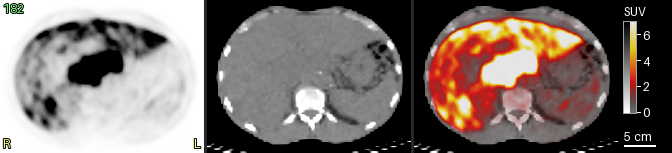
Axial 18F-FDG PET/CT slices; each shows PET in inverted grey, CT and fused PET/CT.
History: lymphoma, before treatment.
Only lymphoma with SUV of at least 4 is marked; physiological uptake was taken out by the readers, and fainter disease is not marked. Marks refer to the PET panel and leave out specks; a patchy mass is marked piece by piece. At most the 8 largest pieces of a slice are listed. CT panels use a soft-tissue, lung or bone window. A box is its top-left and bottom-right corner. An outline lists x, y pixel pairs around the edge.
Slice 182, abdomen: tumour on the right, box (23, 107), (36, 120), SUVmax 8.0; on both sides of the midline, outline [95, 18, 88, 23, 64, 23, 55, 28, 49, 28, 39, 33, 28, 44, 26, 51, 31, 50, 34, 41, 39, 41, 42, 48, 60, 33, 65, 33, 67, 38, 79, 43, 88, 36, 96, 36, 98, 33, 105, 46, 95, 54, 82, 56, 69, 67, 66, 78, 69, 84, 75, 84, 77, 87, 88, 84, 90, 87, 99, 87, 103, 77, 109, 74, 122, 74, 122, 68, 125, 64, 122, 62, 122, 58, 130, 48, 126, 36, 131, 36, 133, 43, 141, 41, 143, 43, 142, 48, 136, 46, 133, 49, 136, 59, 168, 41, 165, 36, 147, 31, 145, 28, 137, 28, 130, 23, 116, 23, 114, 20], SUVmax 19.1; in the liver, outline [34, 94, 33, 101, 39, 102, 43, 106, 46, 113, 41, 115, 41, 125, 47, 128, 51, 124, 48, 119, 56, 117, 58, 105, 50, 94, 45, 99, 42, 99], SUVmax 9.9; in the liver, box (36, 82), (41, 89), SUVmax 5.1; in the liver, box (59, 46), (66, 54), SUVmax 5.3.
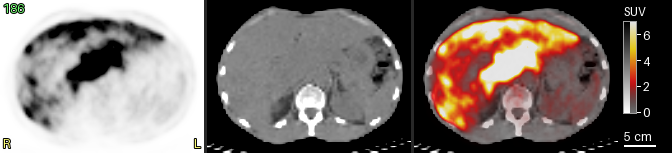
Slice 186, abdomen: tumour on both sides of the midline, outline [95, 18, 59, 23, 29, 43, 23, 53, 30, 56, 38, 43, 53, 41, 55, 38, 64, 38, 67, 46, 71, 43, 79, 43, 89, 35, 90, 31, 107, 33, 108, 31, 119, 31, 122, 28, 135, 40, 131, 46, 127, 41, 123, 43, 116, 38, 105, 38, 96, 48, 90, 46, 88, 51, 82, 51, 79, 62, 66, 72, 66, 81, 76, 94, 83, 82, 93, 82, 103, 77, 111, 69, 125, 71, 125, 59, 122, 56, 127, 51, 138, 48, 144, 41, 158, 43, 163, 40, 160, 33, 154, 33, 135, 23, 116, 23, 114, 20], SUVmax 17.6; in the liver, outline [29, 74, 24, 80, 31, 86, 33, 98, 28, 105, 23, 105, 23, 112, 35, 121, 45, 103, 50, 107, 60, 100, 51, 97, 46, 102, 40, 97, 34, 90, 38, 86, 38, 79], SUVmax 7.9; on the right, box (41, 117), (51, 127), SUVmax 5.9.
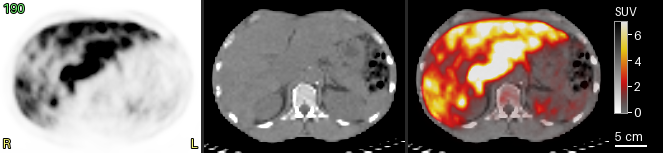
Slice 190, abdomen: tumour in the liver, outline [17, 76, 15, 77, 15, 88, 23, 93, 22, 98, 18, 95, 18, 104, 23, 114, 30, 117, 28, 114, 30, 112, 38, 112, 36, 106, 38, 100, 41, 99, 43, 84, 38, 87, 37, 99, 27, 97, 26, 95, 31, 93, 31, 83, 22, 76], SUVmax 7.5; on both sides of the midline, outline [75, 20, 72, 23, 44, 28, 38, 34, 38, 45, 41, 48, 48, 46, 48, 40, 52, 36, 61, 50, 62, 56, 63, 56, 66, 48, 76, 46, 81, 38, 87, 39, 81, 60, 77, 64, 66, 64, 61, 69, 59, 79, 71, 94, 74, 94, 75, 82, 80, 79, 89, 79, 102, 71, 106, 61, 113, 59, 117, 61, 117, 53, 132, 46, 134, 36, 139, 36, 143, 41, 149, 41, 151, 36, 158, 37, 157, 33, 147, 31, 137, 23, 119, 23, 116, 20], SUVmax 16.6; in the liver, box (48, 94), (59, 107), SUVmax 8.2.
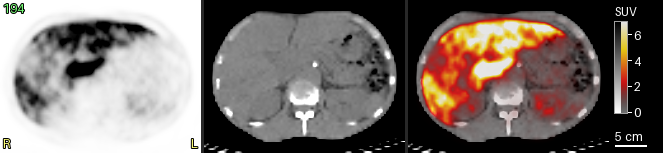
Slice 194, abdomen: tumour on the right, outline [16, 74, 15, 93, 18, 99, 23, 99, 24, 96, 25, 101, 31, 107, 40, 110, 45, 107, 48, 102, 28, 85, 22, 74], SUVmax 7.2; on the right, box (20, 102), (28, 112), SUVmax 5.2; on the right, box (33, 33), (41, 43), SUVmax 5.7; on the right, box (38, 43), (43, 51), SUVmax 4.4; on both sides of the midline, outline [93, 20, 90, 23, 55, 25, 43, 31, 46, 35, 46, 43, 55, 41, 57, 51, 61, 49, 66, 51, 68, 46, 70, 46, 69, 53, 73, 56, 81, 46, 81, 40, 85, 36, 87, 38, 84, 48, 94, 55, 94, 57, 90, 61, 74, 59, 66, 64, 64, 76, 69, 81, 70, 87, 74, 86, 75, 79, 90, 77, 104, 66, 104, 53, 109, 48, 115, 43, 118, 46, 127, 46, 127, 41, 114, 36, 116, 31, 123, 31, 134, 41, 136, 36, 152, 33, 153, 33, 137, 23], SUVmax 16.1.
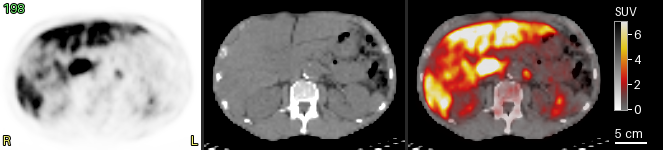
Slice 198, abdomen: tumour on the right, outline [22, 74, 18, 77, 18, 99, 25, 107, 28, 102, 38, 118, 38, 117, 43, 97], SUVmax 9.3; on the right, box (36, 69), (51, 79), SUVmax 6.1; on both sides of the midline, mainly on the right, outline [95, 20, 88, 25, 74, 23, 73, 25, 62, 25, 41, 33, 38, 39, 41, 48, 46, 48, 52, 41, 59, 51, 67, 48, 71, 53, 76, 53, 83, 46, 90, 48, 106, 46, 114, 41, 113, 31, 122, 33, 129, 31, 133, 36, 139, 31, 147, 33, 139, 25, 131, 28, 129, 25, 124, 28, 119, 23], SUVmax 10.3; on the right, outline [75, 58, 67, 69, 58, 61, 53, 62, 59, 73, 59, 79, 65, 84, 69, 77, 66, 75, 67, 74, 79, 76, 88, 71, 94, 71, 96, 64, 88, 58], SUVmax 13.6.
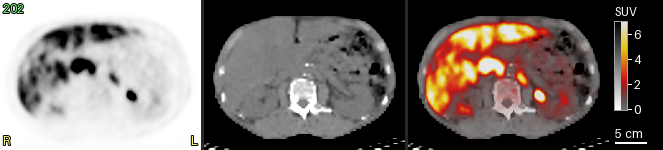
Slice 202, abdomen: tumour on the right, outline [42, 53, 38, 57, 41, 65, 35, 69, 31, 66, 28, 72, 28, 82, 25, 84, 22, 76, 21, 76, 18, 84, 20, 101, 30, 112, 32, 104, 38, 104, 41, 101, 38, 92, 31, 96, 31, 90, 38, 86, 38, 75, 41, 73, 42, 67, 47, 74, 53, 71, 56, 73, 51, 86, 60, 79, 68, 81, 70, 71, 81, 74, 83, 71, 87, 71, 93, 74, 97, 70, 88, 58, 80, 56, 71, 62, 67, 69, 63, 61, 57, 61, 51, 66, 46, 62, 46, 54], SUVmax 16.1; on the right, outline [75, 25, 72, 28, 59, 28, 46, 33, 43, 40, 65, 51, 66, 45, 72, 39, 74, 48, 79, 48, 84, 43, 87, 29, 83, 25], SUVmax 8.8; near the midline, outline [95, 23, 89, 26, 89, 35, 93, 41, 101, 43, 127, 35, 124, 28, 118, 25], SUVmax 10.1.
On these slices: tumour at the level of the abdomen, SUVmax 19.1.
Tissue diagnosis: DLBCL (diffuse large B-cell lymphoma).